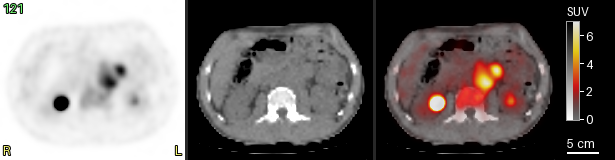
PET/CT with FDG, axial slices, top to bottom.
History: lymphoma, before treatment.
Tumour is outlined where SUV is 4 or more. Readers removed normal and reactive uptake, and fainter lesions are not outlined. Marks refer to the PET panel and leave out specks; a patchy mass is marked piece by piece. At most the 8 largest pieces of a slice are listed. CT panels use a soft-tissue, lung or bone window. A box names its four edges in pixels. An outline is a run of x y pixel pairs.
Slice 121, abdomen: tumour on the left, box left=100, top=73, right=118, bottom=90, SUVmax 6.9; on the left, box left=115, top=65, right=125, bottom=77, SUVmax 7.0.
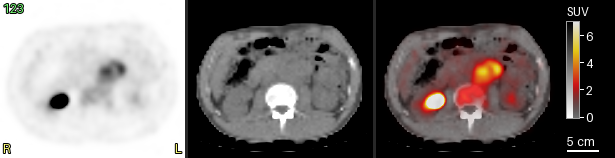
Slice 123, abdomen: tumour on the left, box left=100, top=68, right=113, bottom=78, SUVmax 5.2; on the left, box left=115, top=63, right=125, bottom=75, SUVmax 5.7.
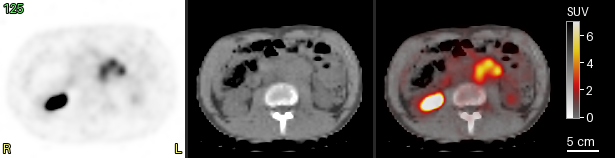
Slice 125, abdomen: tumour on the left, outline 111 60 100 68 101 79 114 68 117 69 120 75 125 75 125 68 122 64 119 67 118 64, SUVmax 5.9.
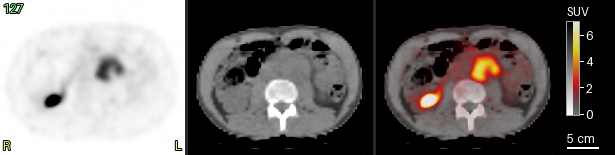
Slice 127, abdomen: tumour on the left, outline 103 60 97 69 97 76 101 80 108 79 108 71 111 68 114 68 116 73 123 71 117 60, SUVmax 6.0.
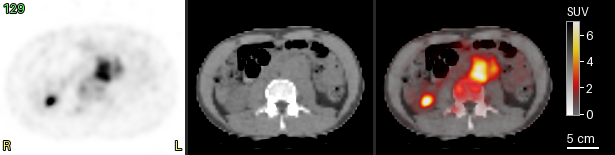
Slice 129, abdomen: tumour on the left, box left=95, top=60, right=110, bottom=83, SUVmax 7.4.
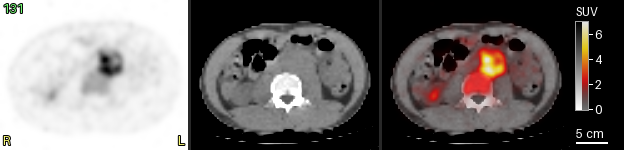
Slice 131, abdomen: tumour on the left, box left=100, top=53, right=120, bottom=77, SUVmax 7.0.
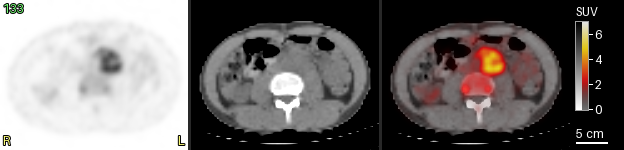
Slice 133, abdomen: tumour on the left, box left=103, top=52, right=120, bottom=73, SUVmax 5.3.
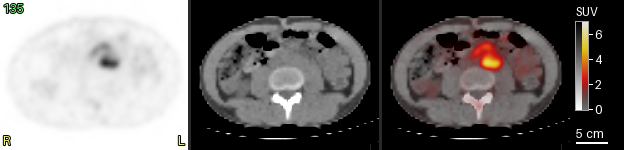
Slice 135, abdomen: tumour on the left, box left=100, top=57, right=118, bottom=68, SUVmax 6.0.
These slices show tumour at the level of the abdomen, on the left; the highest SUV on them is 7.4.
Histology: Hodgkin lymphoma.